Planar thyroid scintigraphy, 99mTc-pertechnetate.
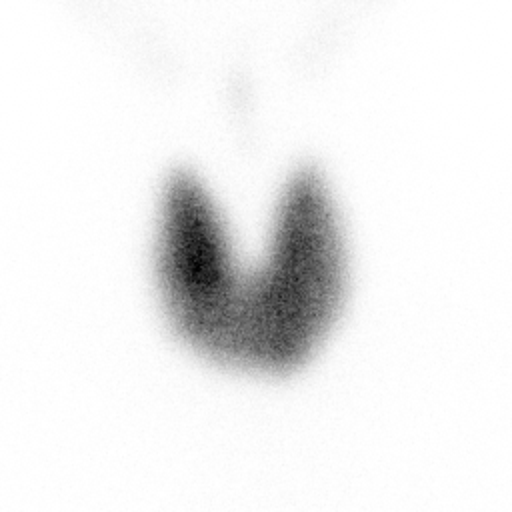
Anterior view.
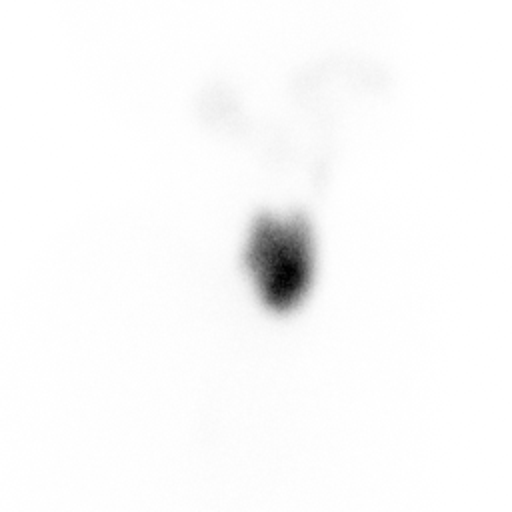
Right anterior oblique view.
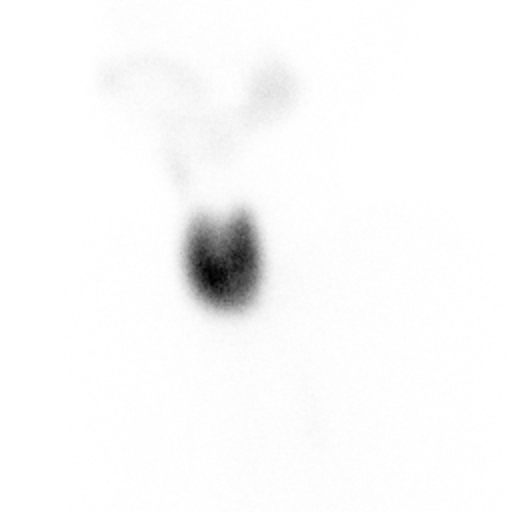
Left anterior oblique view.
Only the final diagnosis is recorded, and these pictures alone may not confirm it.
Conclusion: diffuse goiter.